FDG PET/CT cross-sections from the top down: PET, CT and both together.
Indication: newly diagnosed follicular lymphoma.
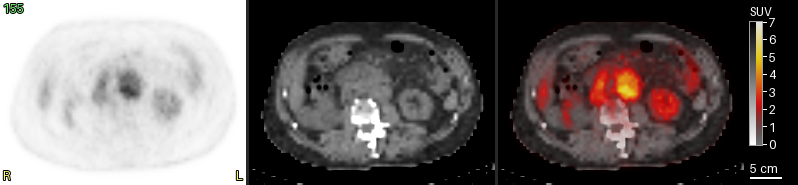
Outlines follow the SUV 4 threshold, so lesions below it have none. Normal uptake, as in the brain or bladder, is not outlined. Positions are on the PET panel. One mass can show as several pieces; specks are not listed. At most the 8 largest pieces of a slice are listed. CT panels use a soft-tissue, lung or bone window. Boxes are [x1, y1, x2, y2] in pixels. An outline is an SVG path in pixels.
Slice 155, abdomen: tumour near the midline, outline M125 75L120 82L126 84L120 86V92L127 99L139 96L133 88L136 83L132 86Z, SUVmax 5.6.
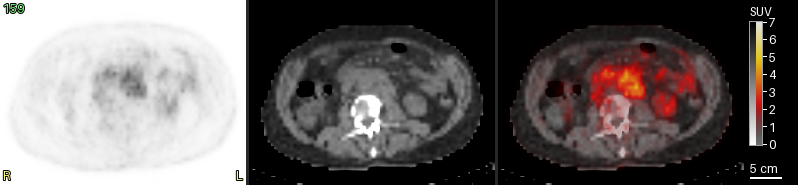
Slice 159, abdomen:
- Near the midline, box [123, 72, 130, 82], SUVmax 4.4
- On the left, box [137, 82, 140, 89], SUVmax 4.7
These slices show tumour at the level of the abdomen; the highest SUV on them is 5.6.